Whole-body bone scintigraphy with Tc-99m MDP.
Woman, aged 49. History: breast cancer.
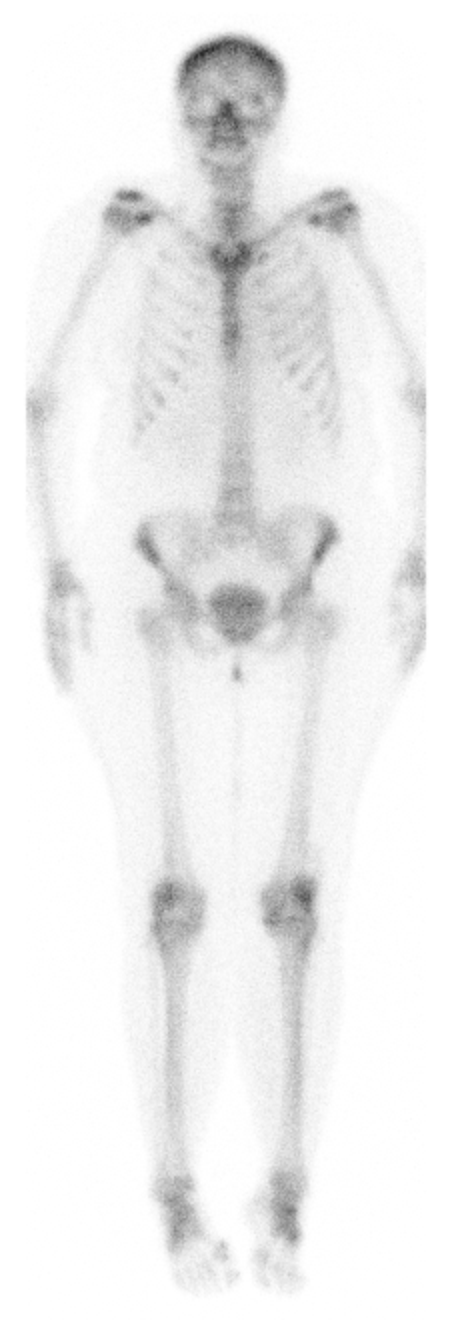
Anterior projection.
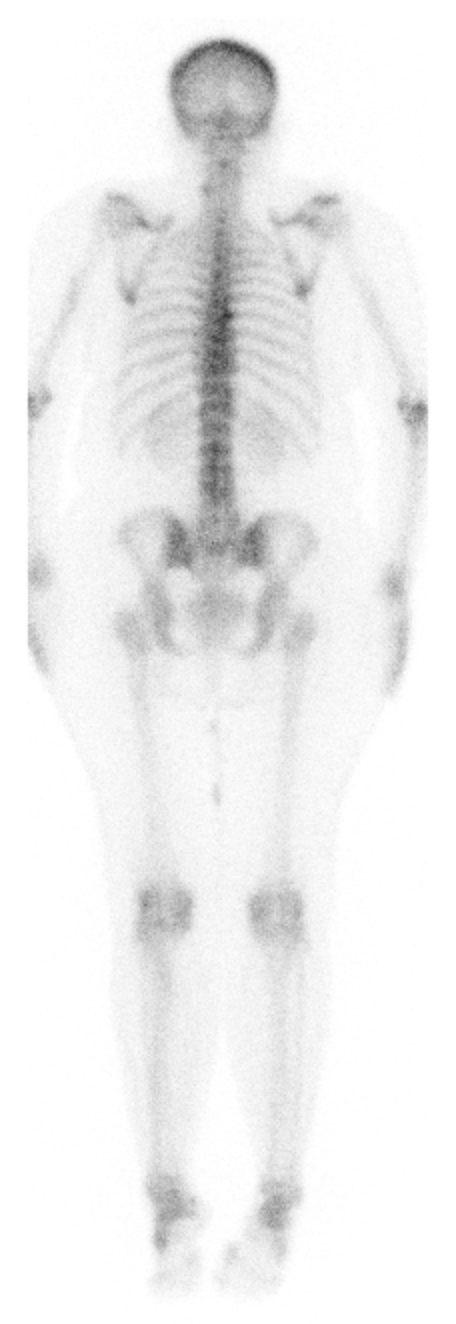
Posterior projection.
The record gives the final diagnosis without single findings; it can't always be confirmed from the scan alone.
Conclusion: no bone metastases.